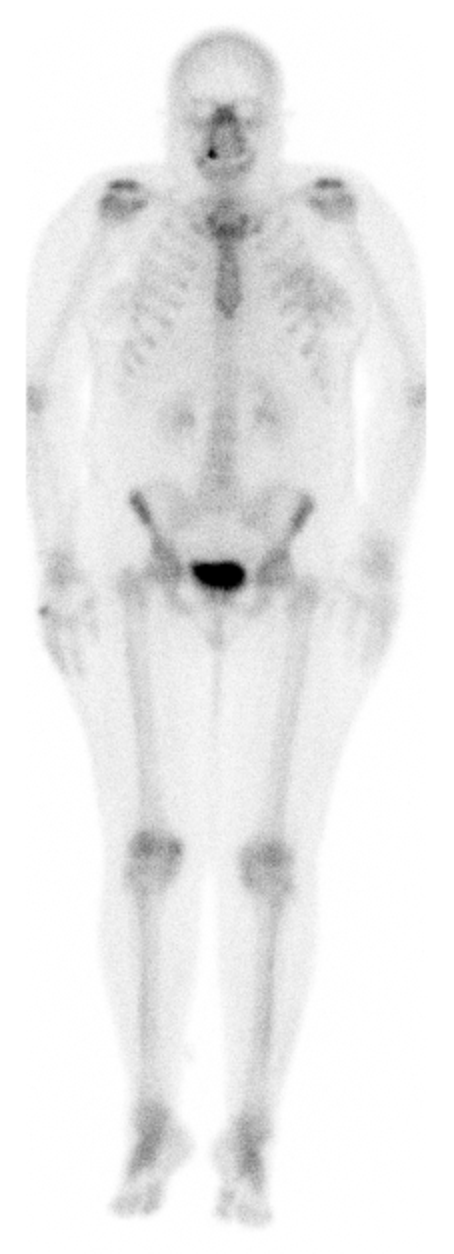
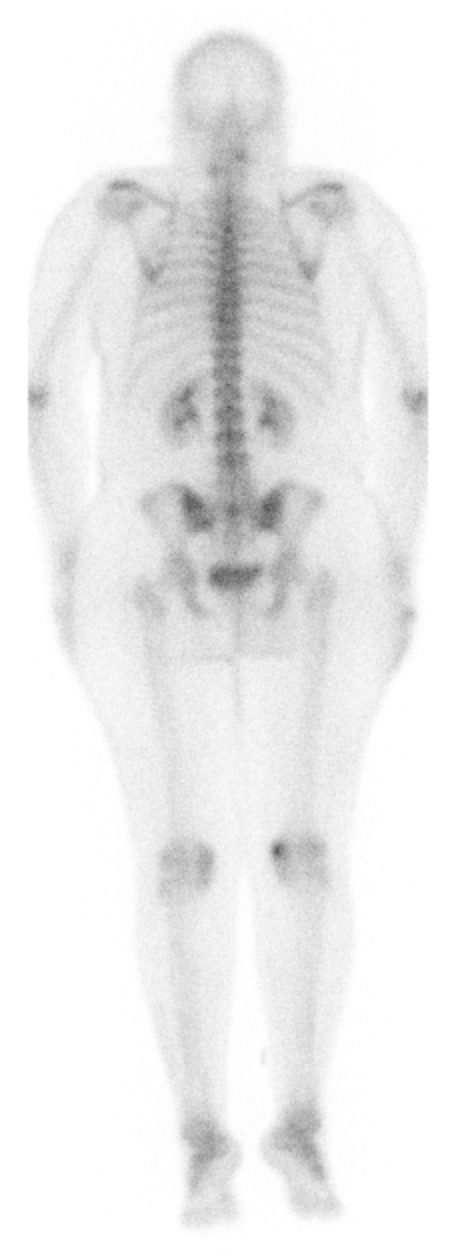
Bone scintigraphy of the whole body.
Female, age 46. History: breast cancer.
Anterior and posterior views.
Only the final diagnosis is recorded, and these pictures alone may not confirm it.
Diagnosis: no bone metastases.